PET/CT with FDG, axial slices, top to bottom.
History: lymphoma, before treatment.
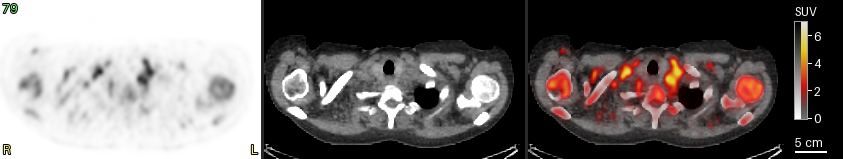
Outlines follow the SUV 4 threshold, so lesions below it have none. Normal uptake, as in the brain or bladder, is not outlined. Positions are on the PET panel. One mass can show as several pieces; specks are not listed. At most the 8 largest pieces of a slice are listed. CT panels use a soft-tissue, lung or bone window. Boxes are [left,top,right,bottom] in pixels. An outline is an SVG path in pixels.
Slice 79, lower neck and thoracic inlet: tumour on the left, outline M146 59L142 63L145 64L147 69L145 70V74L138 77V82L143 85H147L148 79L154 74Z, SUVmax 5.8.
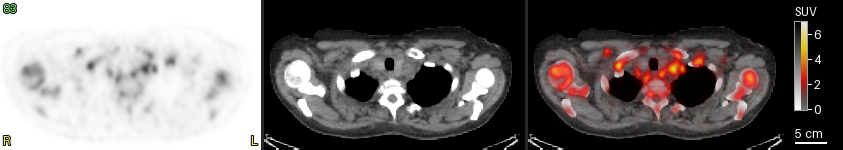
Slice 83, lower neck and thoracic inlet: tumour on the left, box [142,65,148,72], SUVmax 5.3.
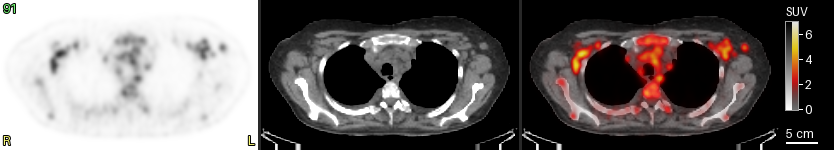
Slice 91, chest:
- In the axilla, on the right, box [51,58,56,70], SUVmax 5.3
- In the axilla, on the right, box [56,51,65,58], SUVmax 5.7
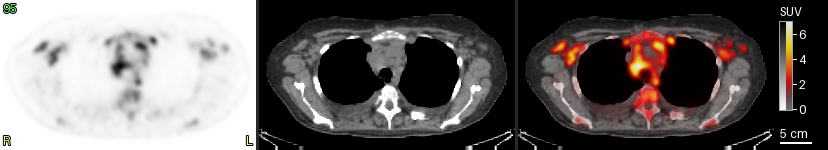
Slice 95, chest:
- In the axilla, on the right, box [51,50,60,63], SUVmax 4.9
- In the mediastinum, on the right, outline M120 56L113 65V72L116 75L121 73L122 70L130 66Z, SUVmax 7.0
- On the left, box [137,43,147,51], SUVmax 6.1
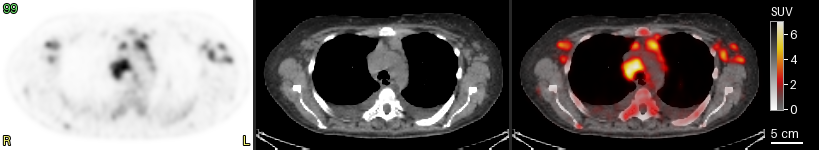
Slice 99, chest:
- In the mediastinum, on the right, box [113,60,130,79], SUVmax 7.0
- On the left, box [137,41,145,50], SUVmax 5.6
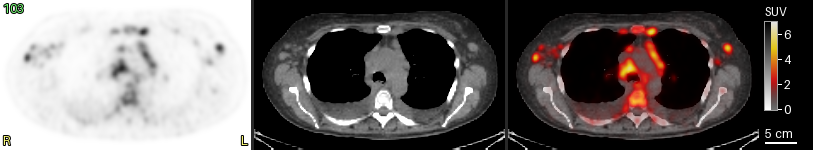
Slice 103, chest: tumour in the mediastinum, on the right, box [113,62,126,75], SUVmax 6.0.
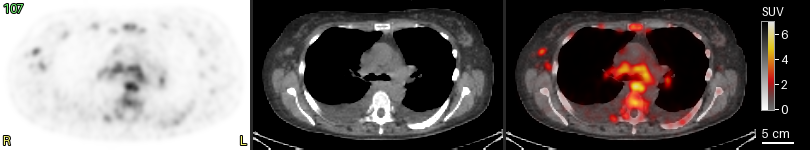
Slice 107, chest:
- In the mediastinum, on the right, box [113,67,122,72], SUVmax 4.4
- In the mediastinum, near the midline, box [125,82,139,91], SUVmax 6.1
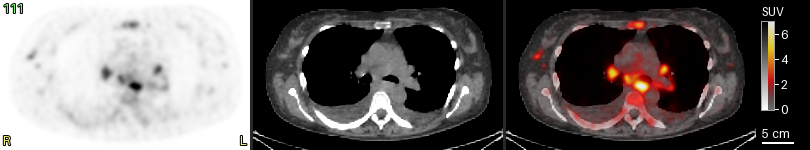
Slice 111, chest:
- In the mediastinum, near the midline, box [118,77,123,82], SUVmax 4.5
- In the mediastinum, on the left, box [128,82,142,92], SUVmax 7.9
These slices show tumour from the thoracic inlet to the chest, mostly in the mediastinum and the axilla, on both sides; the highest SUV on them is 7.9.
Tissue diagnosis: follicular lymphoma.